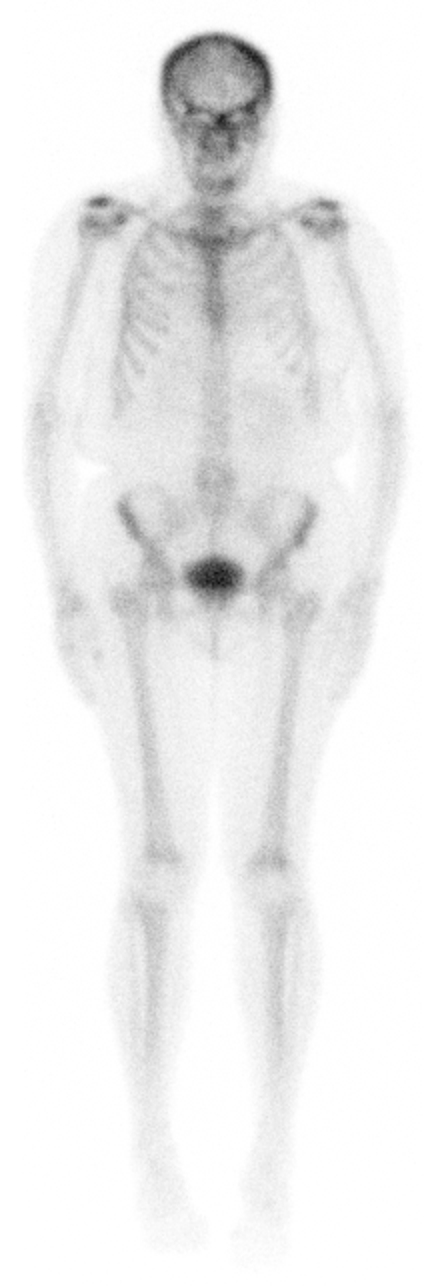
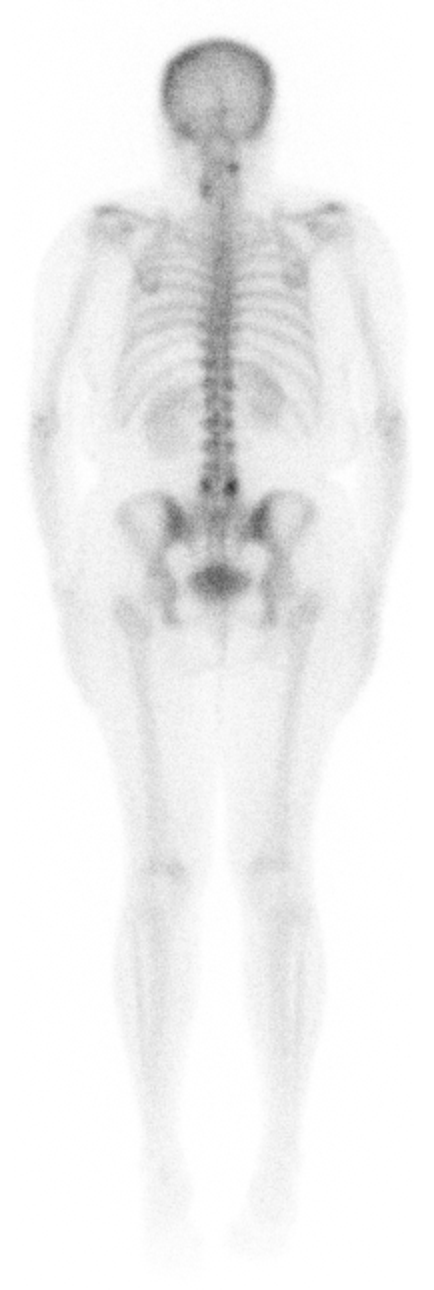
Planar whole-body bone scan, 99mTc-MDP.
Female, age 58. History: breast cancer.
Anterior and posterior views.
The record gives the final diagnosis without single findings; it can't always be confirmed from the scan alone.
Reported diagnosis: no bone metastases.